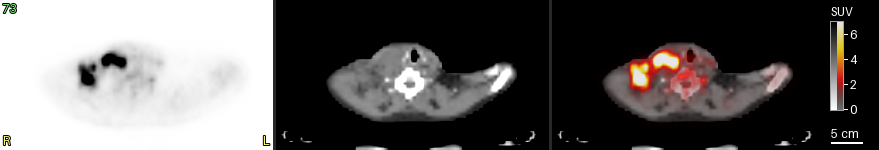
PET/CT with FDG, axial slices, top to bottom.
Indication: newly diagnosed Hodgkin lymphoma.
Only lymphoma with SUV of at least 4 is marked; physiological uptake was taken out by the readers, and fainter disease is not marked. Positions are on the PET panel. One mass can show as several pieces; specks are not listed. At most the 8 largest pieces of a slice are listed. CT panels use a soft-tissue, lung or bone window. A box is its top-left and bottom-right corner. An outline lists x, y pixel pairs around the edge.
Slice 73, lower neck and thoracic inlet:
- On the right, box (78, 65), (96, 85), SUVmax 17.8
- On the right, box (102, 51), (126, 68), SUVmax 12.7
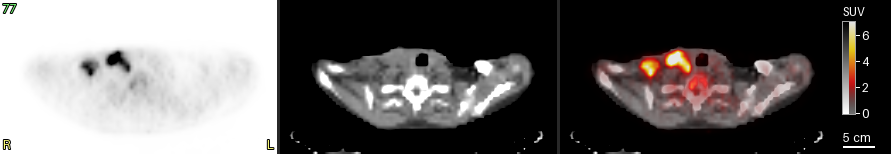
Slice 77, lower neck and thoracic inlet:
- On the right, outline [83, 62, 82, 67, 90, 75, 96, 71, 92, 62], SUVmax 8.2
- On the right, outline [114, 51, 105, 64, 121, 65, 129, 73, 130, 63, 123, 52], SUVmax 12.9
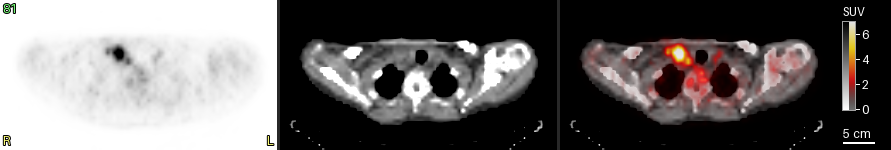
Slice 81, lower neck and thoracic inlet:
- On the right, box (113, 45), (126, 61), SUVmax 9.5
- On the right, box (127, 58), (130, 65), SUVmax 4.8
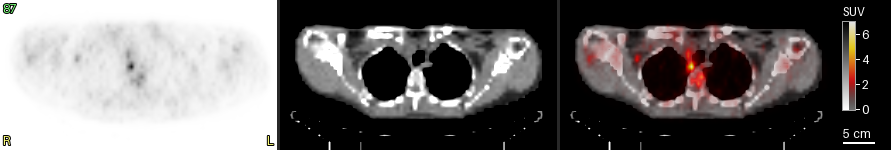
Slice 87, chest: tumour in the mediastinum, near the midline, box (130, 62), (133, 68), SUVmax 6.7.
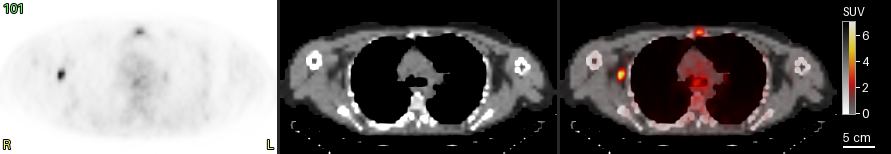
Slice 101, chest: tumour in the axilla, on the right, box (58, 72), (65, 79), SUVmax 6.7.
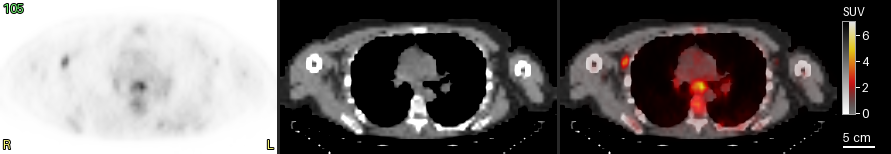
Slice 105, chest: tumour in the mediastinum, near the midline, box (137, 82), (144, 89), SUVmax 5.6.
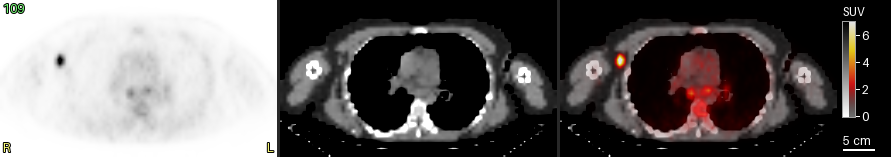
Slice 109, chest: tumour in the axilla, on the right, box (58, 55), (65, 65), SUVmax 9.4.
On these slices: tumour from the thoracic inlet to the chest, SUVmax 17.8.